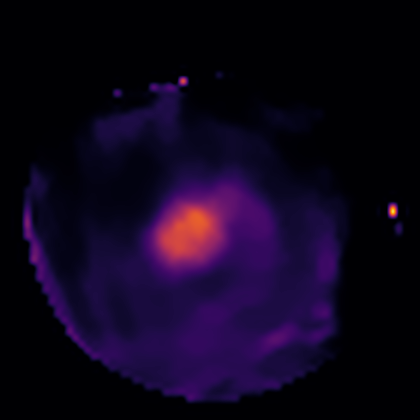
Tc-99m MIBI myocardial perfusion SPECT, CZT camera.
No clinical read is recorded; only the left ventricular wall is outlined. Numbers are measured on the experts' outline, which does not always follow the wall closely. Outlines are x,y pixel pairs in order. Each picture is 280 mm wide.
The front of the chest is at the top and the patient's left on the right.
Transaxial slice 1 of 6, from the top down, 12 mm apart.
Wall outline [189,204,200,204,213,216,215,236,188,257,171,257,162,248,162,231].
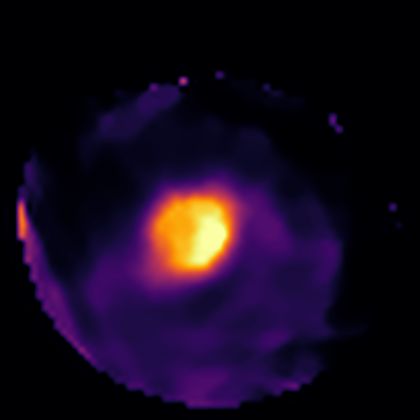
Slice 2.
Wall outline [171,192,224,192,239,213,233,248,212,275,189,275,177,281,170,275,158,274,150,260,150,213].
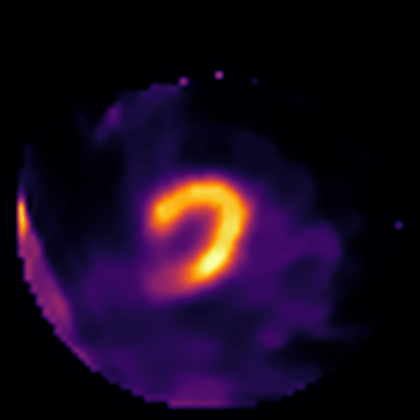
Slice 3.
Wall outline [183,180,224,180,251,201,251,229,239,238,239,254,233,266,200,287,176,286,174,267,196,245,203,224,189,221,170,233,154,233,150,229,152,198].
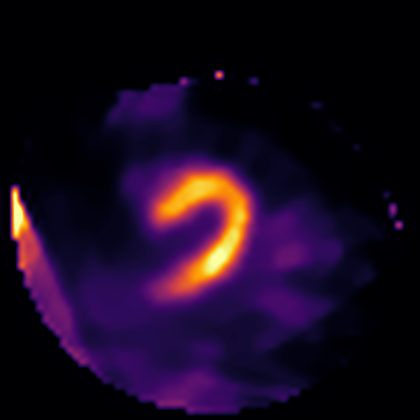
Slice 4.
Wall outline [195,168,218,168,233,176,240,189,251,196,251,218,239,243,239,260,221,279,194,293,172,293,168,279,220,227,222,208,217,203,201,203,176,221,154,221,150,217,150,201].
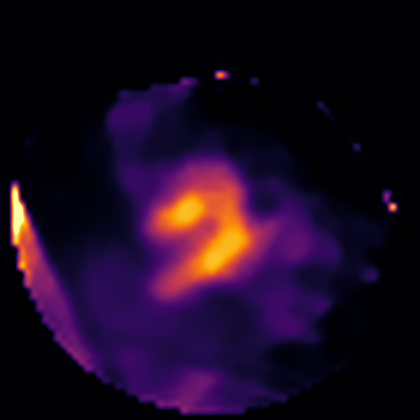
Slice 5.
Wall outline [207,174,224,174,239,189,239,212,251,225,251,248,224,275,195,281,171,293,164,283,170,270,186,254,186,244,181,239,156,237,150,230,150,213,168,194].
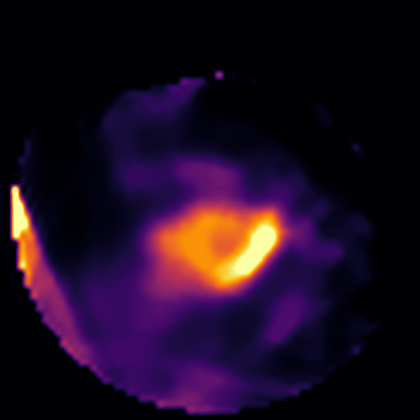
Slice 6.
Wall outline [189,204,224,204,239,219,239,230,221,249,219,262,201,263,188,275,166,275,152,235,158,223,170,222].
Volume of the experts' 3D outline of the wall: 188 mL.